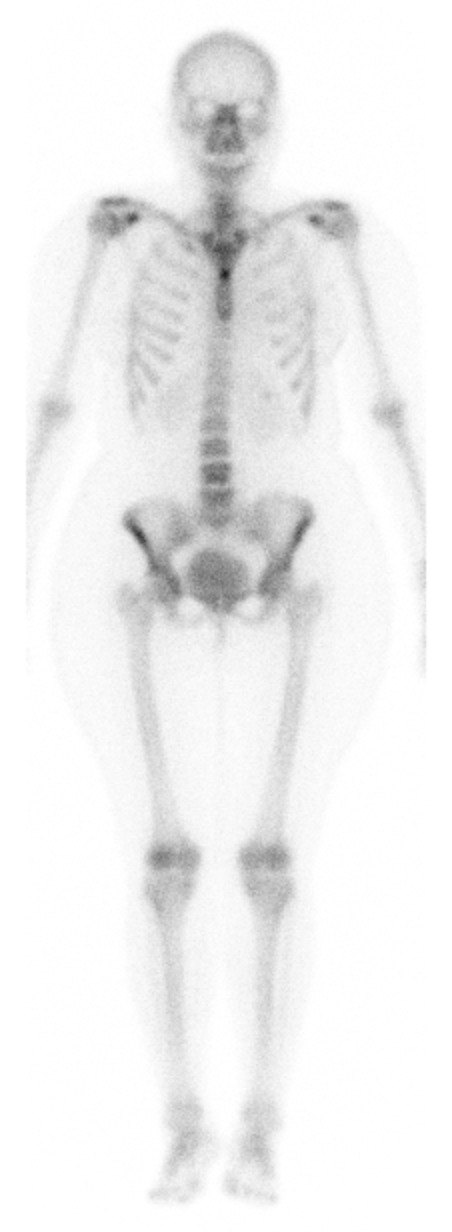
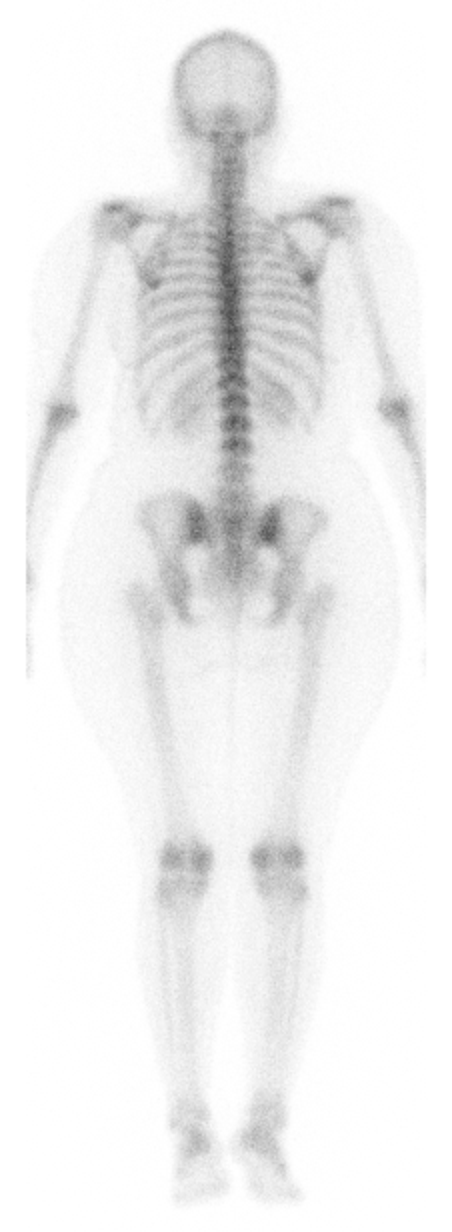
Bone scintigraphy of the whole body.
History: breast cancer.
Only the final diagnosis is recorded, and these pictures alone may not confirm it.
{"views": ["anterior", "posterior"], "diagnosis": "no bone metastases"}